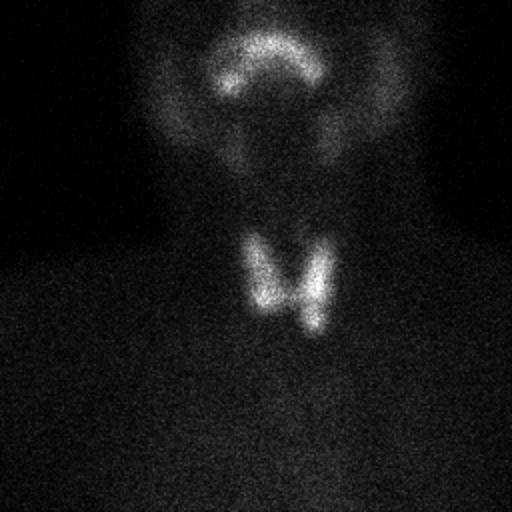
Anterior.
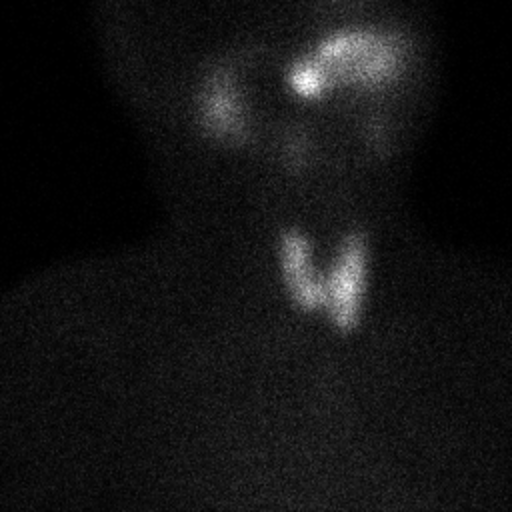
RAO.
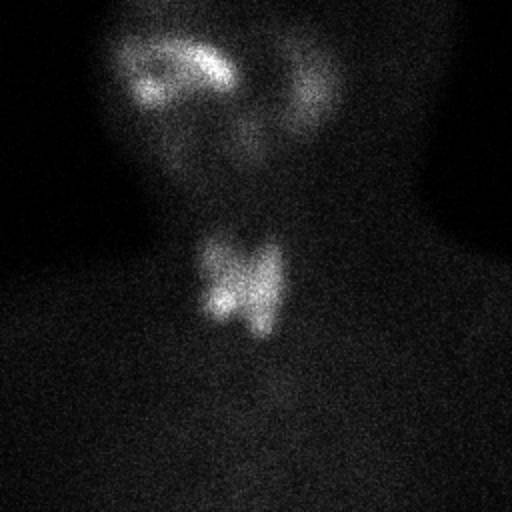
LAO.
Tc-99m pertechnetate thyroid scan.
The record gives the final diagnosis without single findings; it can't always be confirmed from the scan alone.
Reported diagnosis: multinodular goiter.